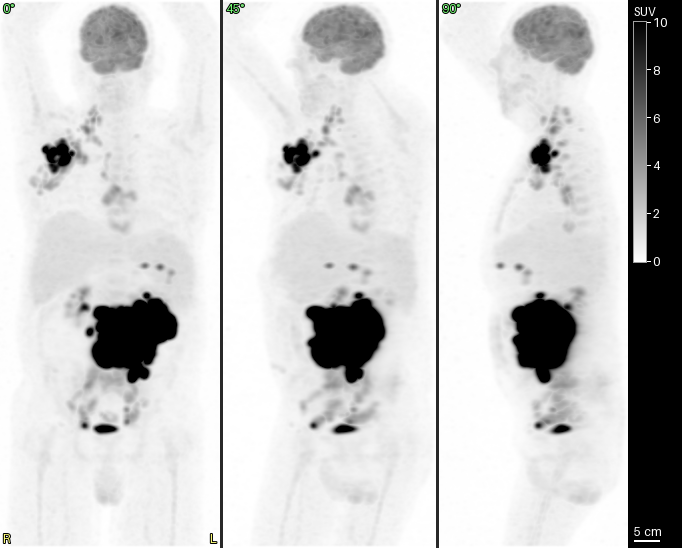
FDG PET, maximum-intensity projections from the front and turned by the angles shown, black at SUV 10.
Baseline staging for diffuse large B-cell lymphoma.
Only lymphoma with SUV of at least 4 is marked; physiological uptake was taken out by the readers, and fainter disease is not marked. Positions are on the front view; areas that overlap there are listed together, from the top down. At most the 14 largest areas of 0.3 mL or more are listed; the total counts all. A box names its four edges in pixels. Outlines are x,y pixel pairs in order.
1. Outline [61,138,55,142,54,146,45,144,41,148,41,152,45,155,49,162,47,165,51,174,57,174,60,170,65,172,75,156,75,150,70,150,67,140]: in the axilla, on the right, 68 mL, SUVmax 18.4.
2. Outline [143,292,143,297,133,300,130,306,95,306,95,325,85,330,85,336,95,337,91,346,93,362,103,370,124,370,129,384,147,380,151,376,147,367,153,364,157,356,157,347,173,340,179,328,177,316,169,309,167,302,154,298,151,292]: from the abdomen to the pelvis, on both sides of the midline, mainly on the left, 1,571 mL, SUVmax 27.6.
3. Box left=79, top=302, right=91, bottom=314: at the level of the abdomen, on the right, 6.2 mL, SUVmax 10.4.
4. Box left=81, top=420, right=89, bottom=428: at the level of the pelvis, on the right, 3.0 mL, SUVmax 10.2.
TMTV 1,648 mL, highest SUV 27.6. Tumour above and below the diaphragm.